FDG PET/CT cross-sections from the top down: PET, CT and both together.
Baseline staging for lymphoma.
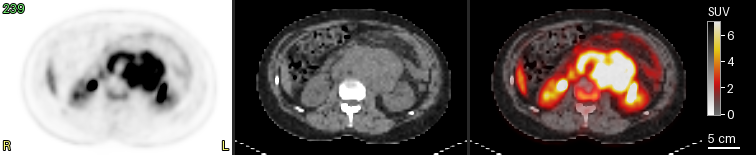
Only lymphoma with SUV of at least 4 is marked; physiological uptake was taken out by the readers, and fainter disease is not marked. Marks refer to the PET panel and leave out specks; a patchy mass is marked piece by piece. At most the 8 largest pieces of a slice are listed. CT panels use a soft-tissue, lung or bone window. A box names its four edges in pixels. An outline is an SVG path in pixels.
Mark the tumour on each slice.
Slice 239, abdomen: tumour on the right, box left=99, top=71, right=105, bottom=79, SUVmax 4.8; mainly on the left, crossing the midline, outline M118 51L107 59L108 74L115 73V65L119 61H123L125 67L119 78L125 80L131 89H141L148 94L158 91V85L166 75V67L158 56L150 51L129 53Z, SUVmax 10.3.
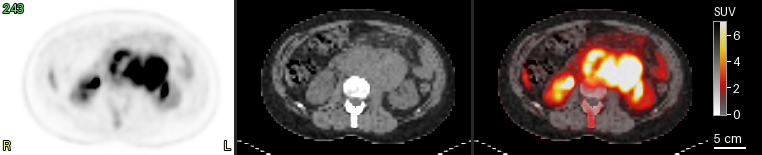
Slice 243, abdomen: tumour mainly on the left, crossing the midline, outline M118 52H128L144 62L152 54L154 56H162L168 62V80L152 94L144 86H132L128 78H120L118 74L114 78L110 72V62Z, SUVmax 10.8.
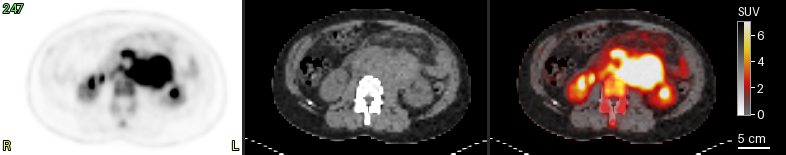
Slice 247, abdomen: tumour mainly on the left, crossing the midline, outline M126 48L120 51V56L130 60V67L127 69L120 64L113 74L118 71L130 86L139 84L151 89H162L167 84H173V64L168 56L156 53L149 58L143 56L139 58L135 51Z, SUVmax 10.6.
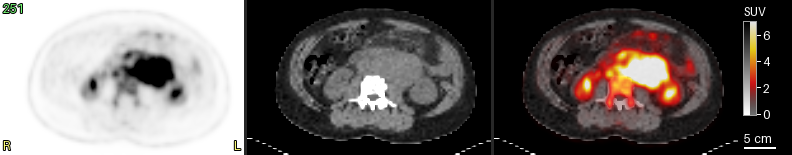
Slice 251, abdomen: tumour mainly on the left, crossing the midline, outline M135 51L137 57L135 62L131 66L125 64L120 66L118 71L112 72V76H119L121 72L125 79H133L156 89H165L170 81H175L173 62L169 58L147 56Z, SUVmax 11.6; near the midline, box left=125, top=51, right=132, bottom=61, SUVmax 6.6.
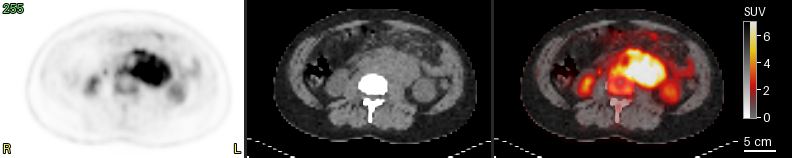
Slice 255, abdomen: tumour mainly on the left, crossing the midline, outline M135 49L132 53L137 57L135 64L123 66L118 74H128L133 79H138L151 87H159L170 79V67L162 59L155 54Z, SUVmax 10.2.
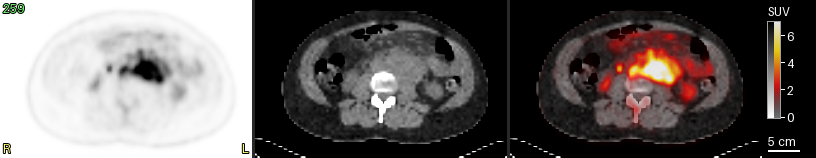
Slice 259, abdomen: tumour mainly on the left, crossing the midline, outline M138 51L137 63L131 69L123 66L120 69V76L133 74L146 82L162 84L168 67H163L164 73L158 65V59H147L142 51Z, SUVmax 9.3.
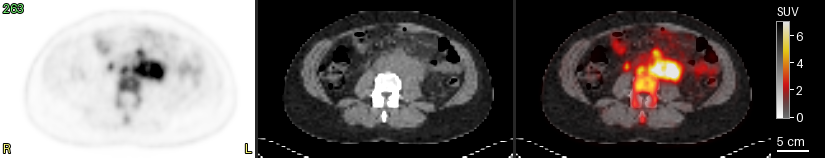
Slice 263, abdomen: tumour near the midline, box left=122, top=66, right=128, bottom=74, SUVmax 5.4; on the left, outline M138 51L140 60L136 66H133V74L141 76L143 79L161 81L166 70L157 61H147L143 57V52Z, SUVmax 10.0.
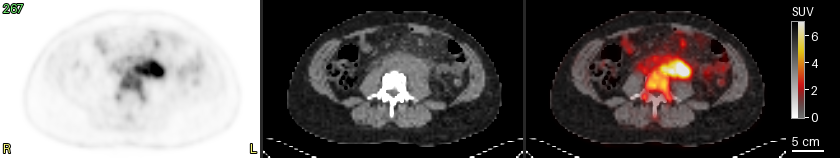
Slice 267, abdomen: tumour on the left, outline M152 58L143 64H138L134 73L138 76H153L160 80L167 70Z, SUVmax 9.5.
On these slices: tumour at the level of the abdomen, on both sides, SUVmax 11.6.
Histology: follicular lymphoma.